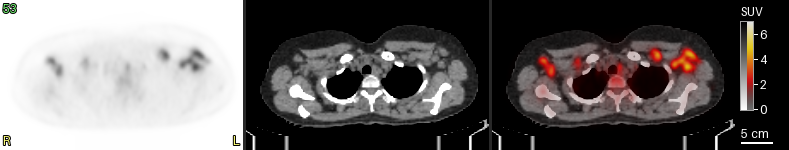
FDG PET/CT cross-sections from the top down: PET, CT and both together.
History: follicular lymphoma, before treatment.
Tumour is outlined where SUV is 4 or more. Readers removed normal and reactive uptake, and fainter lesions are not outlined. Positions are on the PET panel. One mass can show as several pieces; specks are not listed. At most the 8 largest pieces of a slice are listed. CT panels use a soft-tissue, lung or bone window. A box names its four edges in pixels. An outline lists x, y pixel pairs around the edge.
Slice 53, lower neck and thoracic inlet:
- In the axilla, on the left, box left=193, top=64, right=199, bottom=70, SUVmax 4.8
- In the axilla, on the left, box left=195, top=51, right=202, bottom=57, SUVmax 4.6
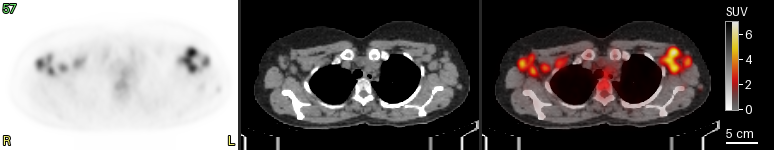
Slice 57, chest:
- In the axilla, on the right, box left=38, top=61, right=43, bottom=66, SUVmax 4.8
- In the axilla, on the left, outline [190, 48, 187, 51, 187, 56, 183, 58, 183, 61, 188, 66, 188, 69, 194, 73, 195, 65, 192, 64, 192, 59, 198, 51], SUVmax 6.5
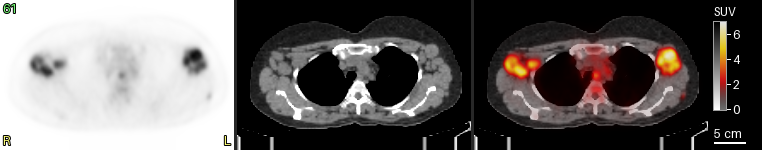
Slice 61, chest:
- In the axilla, on the right, outline [34, 60, 31, 65, 37, 72, 40, 72, 46, 76, 54, 73, 44, 65, 39, 67, 37, 64, 41, 63, 41, 60], SUVmax 5.8
- On the right, box left=55, top=62, right=61, bottom=66, SUVmax 4.8
- In the axilla, on the left, outline [192, 49, 184, 57, 184, 64, 190, 66, 191, 63, 193, 63, 196, 66, 196, 73, 205, 68, 205, 63, 202, 60, 203, 56, 200, 51], SUVmax 6.7
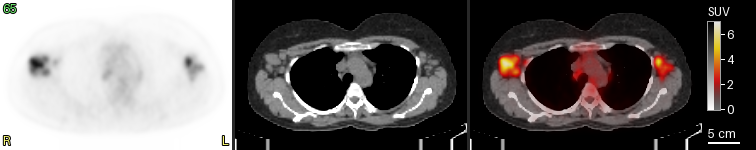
Slice 65, chest:
- In the axilla, on the right, box left=31, top=58, right=44, bottom=72, SUVmax 6.5
- In the axilla, on the left, box left=186, top=58, right=191, bottom=67, SUVmax 5.3
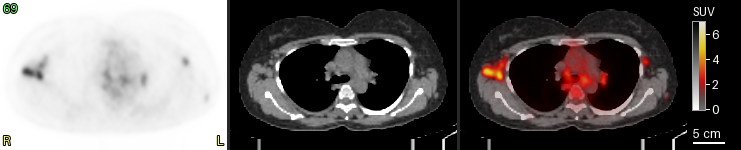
Slice 69, chest:
- In the axilla, on the right, box left=24, top=68, right=34, bottom=75, SUVmax 5.3
- In the axilla, on the right, box left=36, top=72, right=42, bottom=79, SUVmax 5.2
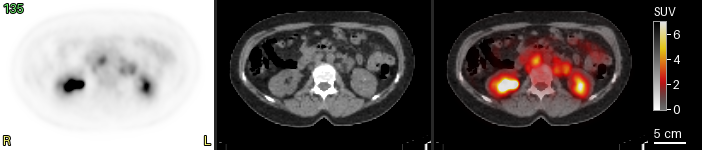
Slice 135, abdomen: tumour near the midline, box left=99, top=58, right=104, bottom=63, SUVmax 4.7.
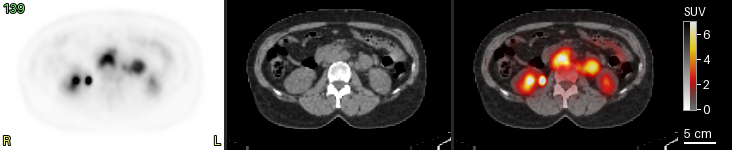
Slice 139, abdomen:
- Near the midline, box left=99, top=51, right=115, bottom=67, SUVmax 7.7
- On the left, box left=130, top=62, right=144, bottom=74, SUVmax 6.1
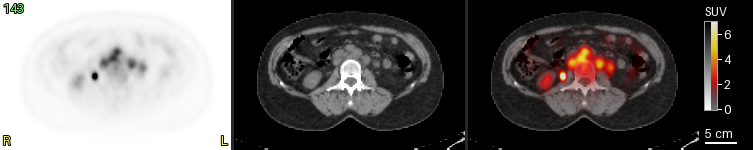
Slice 143, abdomen:
- Near the midline, outline [115, 50, 107, 60, 103, 60, 101, 62, 106, 67, 111, 62, 118, 61, 120, 50], SUVmax 5.8
- On the left, box left=128, top=62, right=135, bottom=67, SUVmax 5.0
On these slices: tumour from the thoracic inlet to the abdomen, mostly in the axilla, on both sides, SUVmax 7.7.